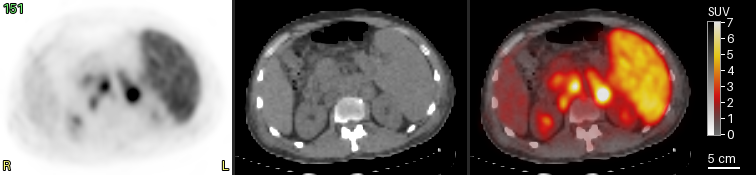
FDG PET/CT cross-sections from the top down: PET, CT and both together.
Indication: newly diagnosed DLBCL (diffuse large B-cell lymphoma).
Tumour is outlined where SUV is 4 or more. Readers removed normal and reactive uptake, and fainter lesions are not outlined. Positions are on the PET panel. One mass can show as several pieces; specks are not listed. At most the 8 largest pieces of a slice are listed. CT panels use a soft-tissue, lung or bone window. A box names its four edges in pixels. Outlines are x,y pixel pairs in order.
Slice 151, abdomen:
- On the right, box left=92, top=100, right=97, bottom=107, SUVmax 4.7
- On the right, box left=97, top=77, right=110, bottom=93, SUVmax 7.4
- On the left, box left=122, top=78, right=142, bottom=103, SUVmax 10.2
- In the spleen, outline [147,33,145,50,151,48,162,59,162,61,156,60,152,55,147,56,147,77,152,81,152,87,162,94,162,99,170,112,184,120,192,115,195,109,195,101,192,98,195,96,197,73,192,65,186,65,180,62,185,59,185,54,179,45,171,45,162,35,153,37], SUVmax 5.5
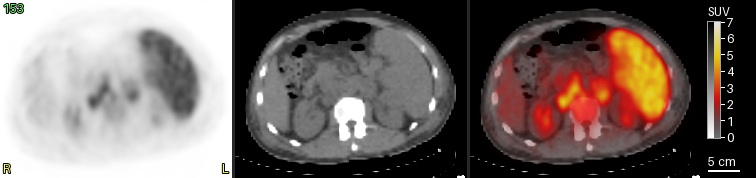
Slice 153, abdomen:
- On the right, outline [103,85,95,98,90,98,90,105,94,108,102,100,102,95,107,92,107,86], SUVmax 5.0
- On the left, box left=130, top=93, right=135, bottom=98, SUVmax 4.3
- In the spleen, outline [145,33,142,44,148,51,153,46,162,59,162,66,157,73,157,85,162,89,165,98,170,100,175,113,191,113,195,107,195,101,192,99,192,94,195,92,195,71,192,69,192,63,185,59,183,64,182,64,182,51,172,46,171,40,157,38,154,40,153,39,155,37,154,33], SUVmax 5.3
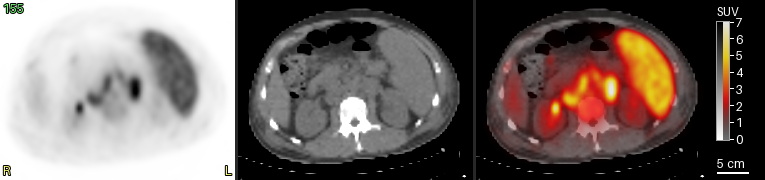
Slice 155, abdomen:
- On the right, box left=87, top=95, right=103, bottom=105, SUVmax 5.1
- On the right, box left=102, top=77, right=110, bottom=93, SUVmax 4.9
- On the left, box left=127, top=77, right=140, bottom=100, SUVmax 7.6
- On the left, outline [149,32,145,36,145,44,158,60,162,61,160,74,162,84,167,86,170,99,177,109,181,113,186,113,193,106,195,99,193,69,174,42], SUVmax 5.3
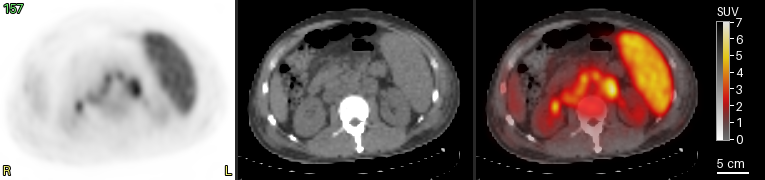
Slice 157, abdomen:
- On the right, box left=105, top=75, right=110, bottom=83, SUVmax 4.5
- On the left, box left=127, top=80, right=140, bottom=97, SUVmax 6.3
- On the left, outline [148,35,145,38,150,46,147,51,160,64,162,84,170,89,170,94,177,99,181,108,187,110,193,101,193,96,188,94,188,91,193,86,193,79,190,76,188,64,162,35], SUVmax 5.0
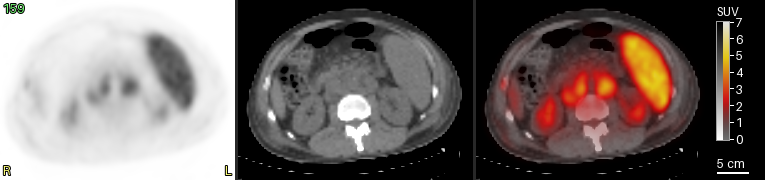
Slice 159, abdomen:
- On the left, box left=125, top=82, right=135, bottom=93, SUVmax 4.5
- On the left, outline [154,37,150,41,150,54,158,65,162,66,160,74,162,81,175,97,178,95,182,99,183,105,189,105,192,97,190,73,185,68,183,59,161,37], SUVmax 5.1
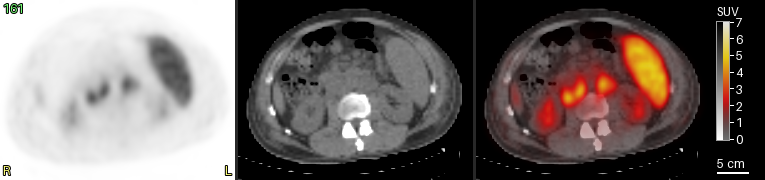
Slice 161, abdomen:
- On the right, box left=90, top=95, right=95, bottom=100, SUVmax 4.6
- On the right, box left=100, top=87, right=108, bottom=95, SUVmax 4.6
- On the left, box left=125, top=80, right=130, bottom=88, SUVmax 4.5
- On the left, outline [156,42,152,46,152,56,157,61,162,79,169,88,186,98,190,94,190,88,183,61,166,42,161,45], SUVmax 5.1
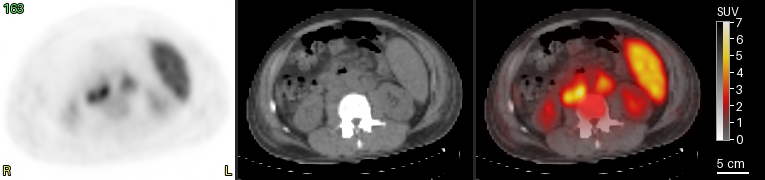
Slice 163, abdomen:
- On the right, outline [103,85,96,92,91,92,87,96,91,103,104,100,108,96,110,88], SUVmax 6.2
- On the left, box left=125, top=80, right=130, bottom=85, SUVmax 4.2
- On the left, outline [158,45,155,48,155,62,165,82,172,86,178,95,184,95,185,84,188,80,183,71,183,61,169,47], SUVmax 5.2
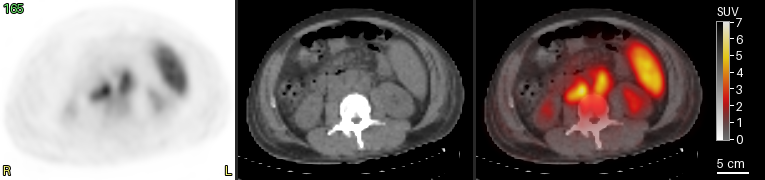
Slice 165, abdomen:
- On the right, box left=95, top=85, right=110, bottom=98, SUVmax 6.0
- On the left, box left=120, top=73, right=130, bottom=92, SUVmax 5.1
- On the left, outline [163,55,160,58,160,64,165,79,174,88,182,90,185,87,185,78,178,64,171,57], SUVmax 5.1
On these slices: tumour at the level of the abdomen, partly in the spleen, on both sides, SUVmax 10.2.